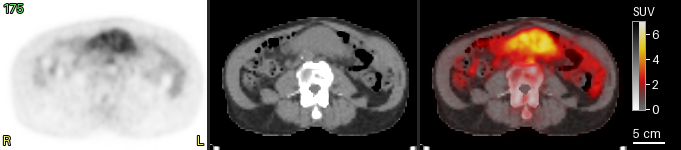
FDG PET/CT cross-sections from the top down: PET, CT and both together.
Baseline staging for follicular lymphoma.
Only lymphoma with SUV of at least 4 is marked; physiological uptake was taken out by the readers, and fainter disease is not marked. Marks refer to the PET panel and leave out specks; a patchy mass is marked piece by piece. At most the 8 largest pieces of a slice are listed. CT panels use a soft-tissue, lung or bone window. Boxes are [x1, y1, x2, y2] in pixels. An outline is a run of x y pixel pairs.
Slice 175, abdomen: tumour on both sides of the midline, outline 114 30 91 39 89 45 92 48 106 46 112 52 132 52 136 50 132 39 127 34, SUVmax 5.8.
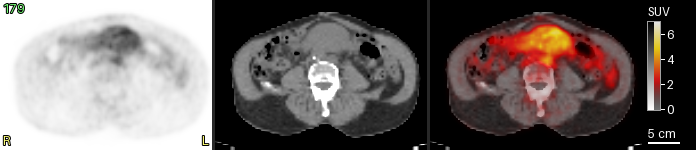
Slice 179, abdomen:
- Near the midline, box [100, 41, 105, 46], SUVmax 4.6
- Near the midline, box [107, 43, 114, 48], SUVmax 4.8
- Near the midline, box [110, 28, 114, 32], SUVmax 4.1
- On the left, outline 122 27 115 34 112 34 112 39 120 38 116 44 116 52 136 48 139 45 139 37 127 27, SUVmax 5.6
- On the left, box [114, 57, 121, 64], SUVmax 4.4
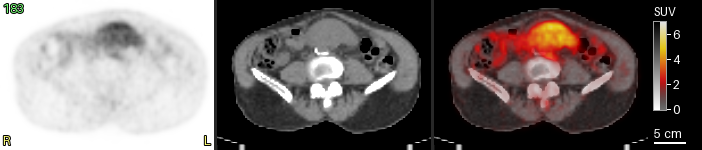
Slice 183, pelvis: tumour on the left, outline 112 23 103 31 109 33 110 41 123 43 124 41 126 46 129 43 136 46 139 43 137 40 139 37 132 33 132 28 129 25, SUVmax 5.5.
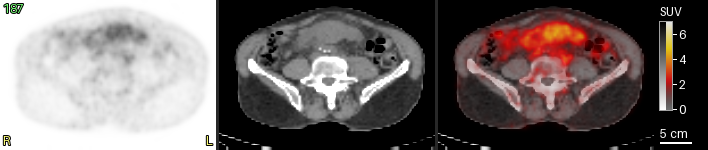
Slice 187, pelvis:
- Near the midline, box [107, 32, 114, 39], SUVmax 4.2
- On the left, box [116, 27, 123, 36], SUVmax 4.4
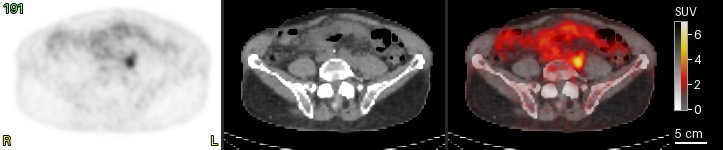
Slice 191, pelvis: tumour on the left, box [125, 57, 134, 66], SUVmax 5.9.
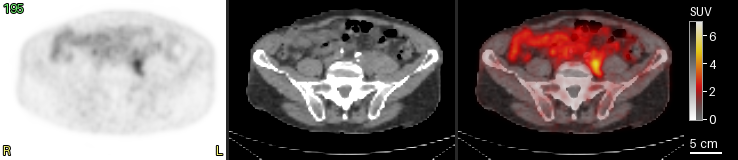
Slice 195, pelvis: tumour on the left, box [135, 59, 142, 73], SUVmax 5.4.
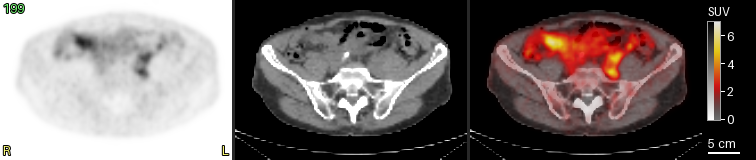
Slice 199, pelvis:
- On the right, box [75, 37, 96, 50], SUVmax 6.3
- On the left, box [139, 69, 146, 75], SUVmax 5.3
- On the left, box [141, 53, 150, 62], SUVmax 5.0
On these slices: tumour from the abdomen to the pelvis, on both sides, SUVmax 6.3.